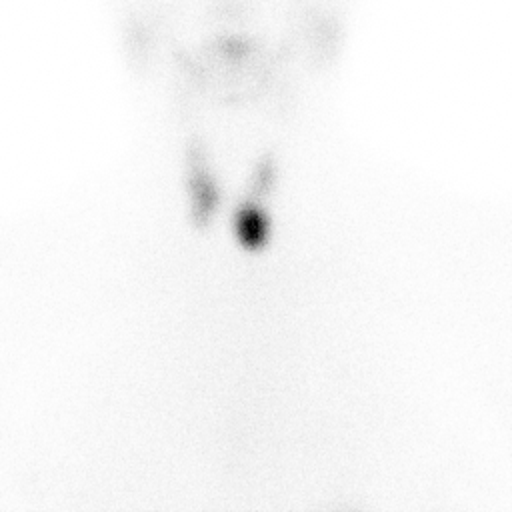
Anterior projection.
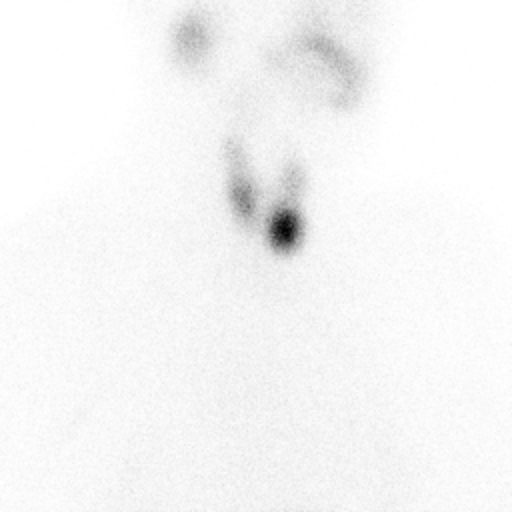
Right anterior oblique (RAO) projection.
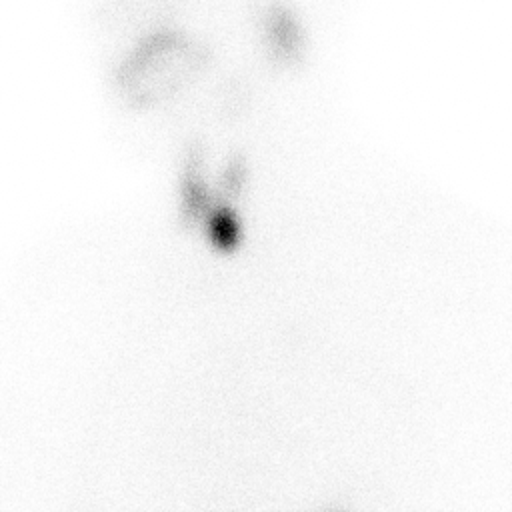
Left anterior oblique (LAO) projection.
Thyroid scintigraphy with Tc-99m pertechnetate.
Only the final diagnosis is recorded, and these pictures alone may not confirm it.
Diagnosis: multinodular goiter